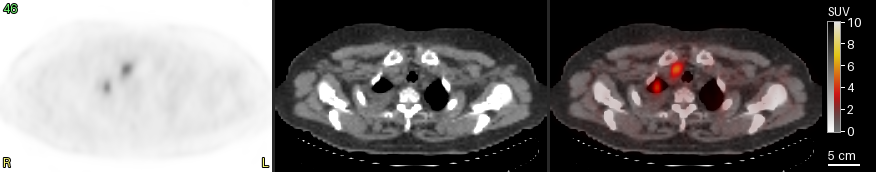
Axial 18F-FDG PET/CT slices; each shows PET in inverted grey, CT and fused PET/CT.
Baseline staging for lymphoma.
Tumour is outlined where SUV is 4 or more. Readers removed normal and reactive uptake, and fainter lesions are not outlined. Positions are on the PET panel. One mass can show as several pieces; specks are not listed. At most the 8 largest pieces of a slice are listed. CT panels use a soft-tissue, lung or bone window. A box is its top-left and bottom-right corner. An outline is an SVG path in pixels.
Slice 46, lower neck and thoracic inlet: tumour on the right, box (122, 65), (130, 74), SUVmax 5.3.
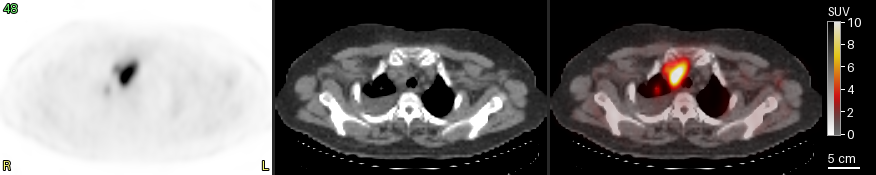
Slice 48, lower neck and thoracic inlet: tumour on the right, outline M130 60L126 65H115L117 79L124 89L137 75V60Z, SUVmax 12.8.
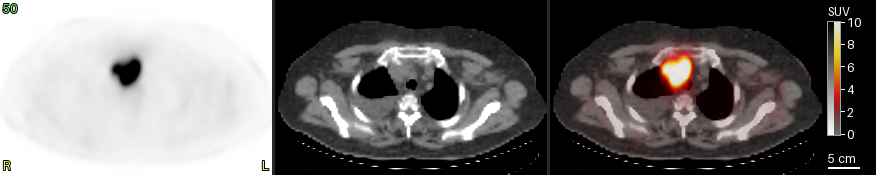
Slice 50, lower neck and thoracic inlet: tumour on the right, outline M133 55L126 60L112 63L110 68L112 77L117 79L121 88H131L142 75V60Z, SUVmax 18.1.
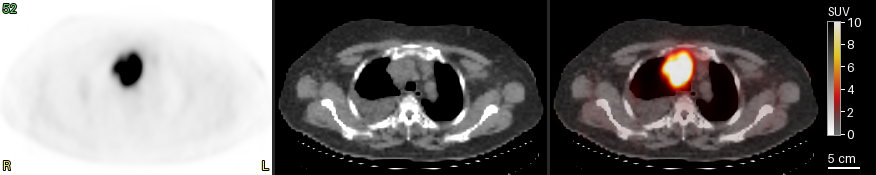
Slice 52, chest: tumour in the mediastinum, near the midline, outline M130 50L120 55L112 63V74L124 88H134L140 82L145 69L142 55L137 50Z, SUVmax 20.0.
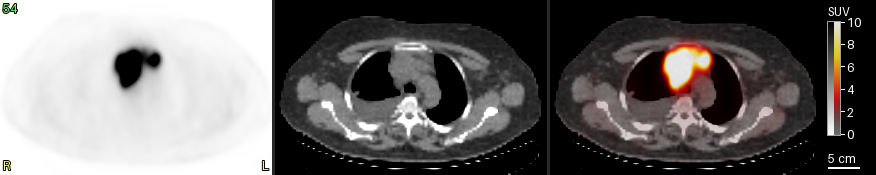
Slice 54, chest: tumour in the mediastinum, on both sides of the midline, outline M129 47L117 53L115 61L112 63L117 82L123 90H132L142 80L146 70H157L162 65V55L157 50H149L146 47Z, SUVmax 21.0.
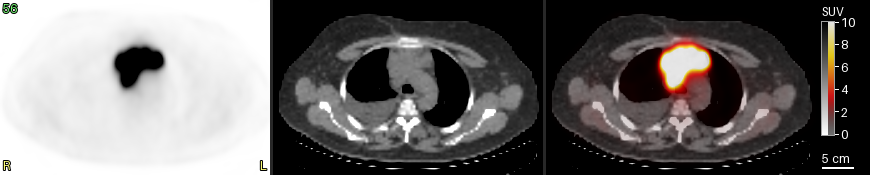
Slice 56, chest: tumour in the mediastinum, on both sides of the midline, outline M131 45L121 50L112 61V69L123 90H134L144 75L159 73L165 67V56L156 47Z, SUVmax 22.7.
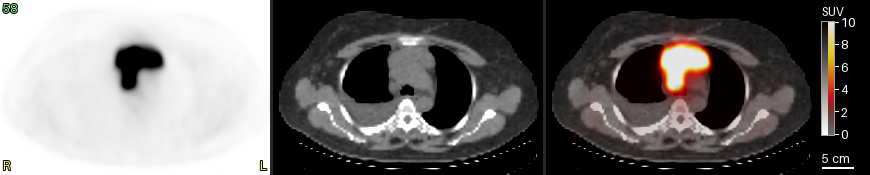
Slice 58, chest: tumour in the mediastinum, on both sides of the midline, outline M134 42L131 45L119 47L115 53V69L120 77V89L124 93H134L138 89L141 73H156L165 67V58L156 47Z, SUVmax 21.1.
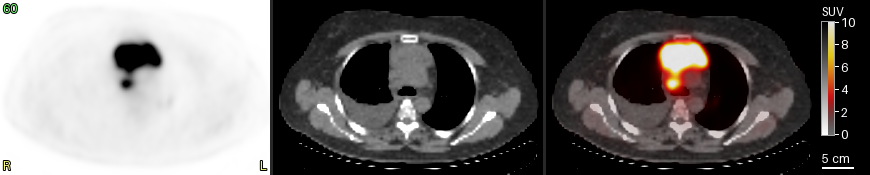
Slice 60, chest: tumour in the mediastinum, on both sides of the midline, outline M143 40L141 42H121L112 51L115 69L122 74L120 87L123 90H132L135 87V74L139 70L147 68L157 70L163 64L160 51L151 42Z, SUVmax 22.8.
These slices show tumour from the thoracic inlet to the chest, mostly in the mediastinum; the highest SUV on them is 22.8.
Histology: DLBCL (diffuse large B-cell lymphoma).